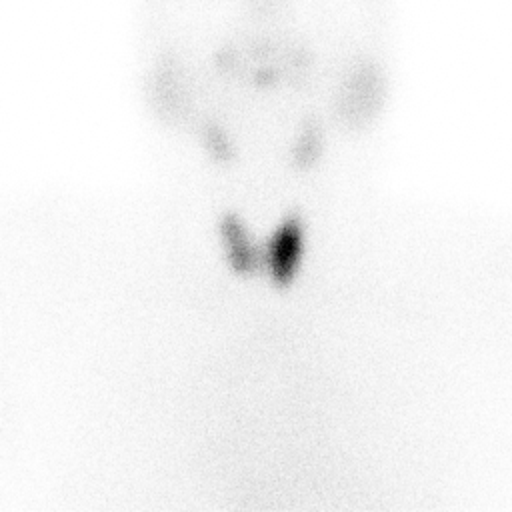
Anterior.
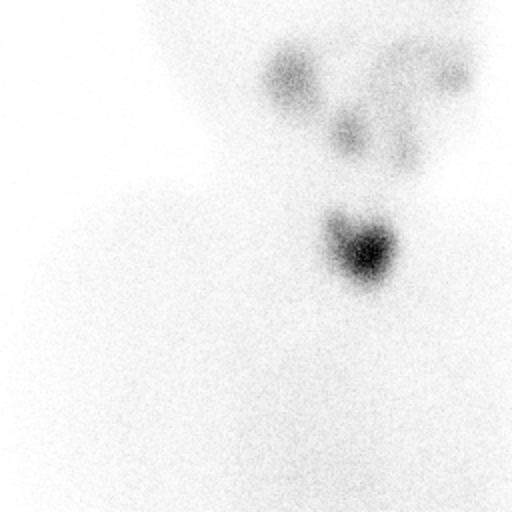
RAO.
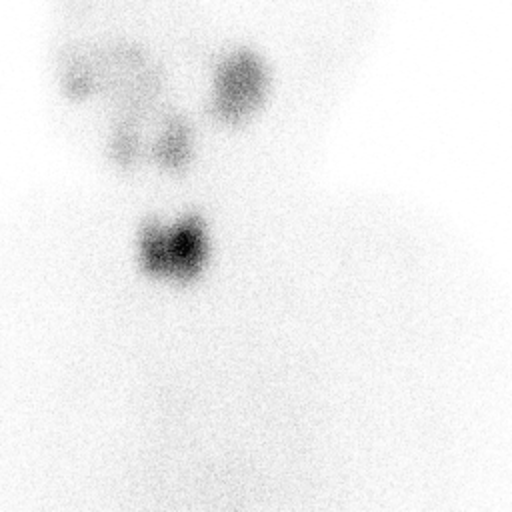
LAO.
Planar thyroid scintigraphy, 99mTc-pertechnetate.
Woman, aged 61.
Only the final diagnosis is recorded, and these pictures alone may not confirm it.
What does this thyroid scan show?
Diffuse goiter.